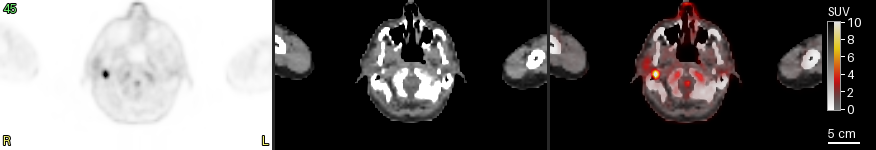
FDG PET/CT cross-sections from the top down: PET, CT and both together.
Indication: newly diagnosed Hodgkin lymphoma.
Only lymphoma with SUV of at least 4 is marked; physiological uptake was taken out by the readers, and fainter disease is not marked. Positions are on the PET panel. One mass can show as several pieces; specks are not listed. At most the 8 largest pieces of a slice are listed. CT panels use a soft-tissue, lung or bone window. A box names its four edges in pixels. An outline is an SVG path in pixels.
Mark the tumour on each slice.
Slice 45, neck: tumour on the right, box left=102, top=71, right=109, bottom=79, SUVmax 15.3.
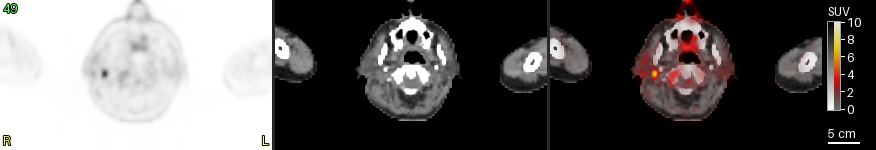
Slice 49, neck: tumour on the right, box left=102, top=71, right=107, bottom=78, SUVmax 7.8.
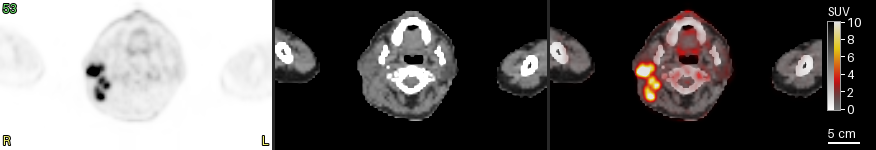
Slice 53, neck: tumour on the right, outline M90 63L86 67V75L97 81L94 98L97 101H104L107 98L104 93L112 85L106 76L102 75L103 63Z, SUVmax 18.5.
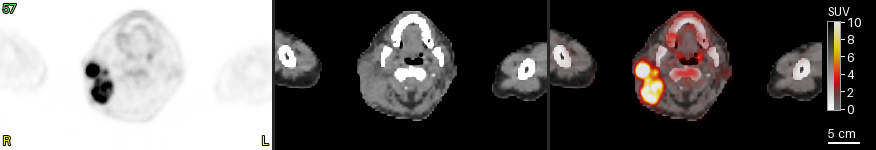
Slice 57, neck: tumour on the right, outline M90 61L84 71L90 79L94 80L92 99L99 104H107L114 91V84L111 79L107 78L109 72L106 69L96 61Z, SUVmax 19.1.
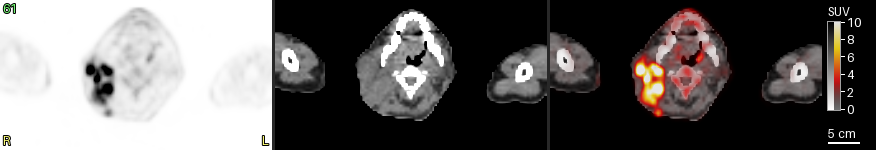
Slice 61, neck: tumour on the right, outline M93 59L86 65V75L94 80L92 99L97 104H106L114 94L112 80L114 69L107 64L98 66Z, SUVmax 17.6.
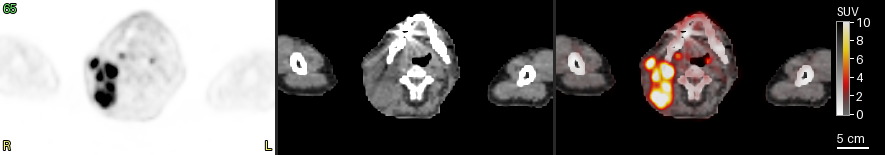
Slice 65, neck: tumour on the right, outline M93 58L89 62V68L92 71L96 70L94 74L97 87L94 90V101L102 109H109L117 101L115 80L120 70L109 61L101 66L99 59Z, SUVmax 17.7; on the right, box left=120, top=53, right=125, bottom=58, SUVmax 5.7.
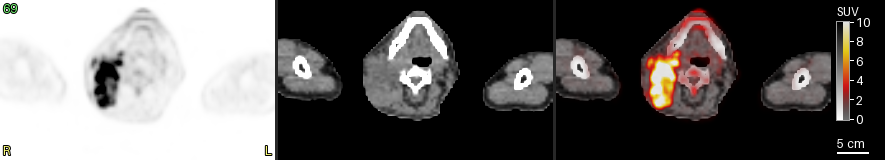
Slice 69, neck: tumour on the right, outline M120 51L116 58L102 56L98 61L96 58L92 59V68L98 66L94 72V96L97 98V106L100 109L115 106V95L120 83V72L117 70L125 65L122 62V58L125 54Z, SUVmax 16.5.
These slices show tumour at the level of the neck, on the right; the highest SUV on them is 19.1.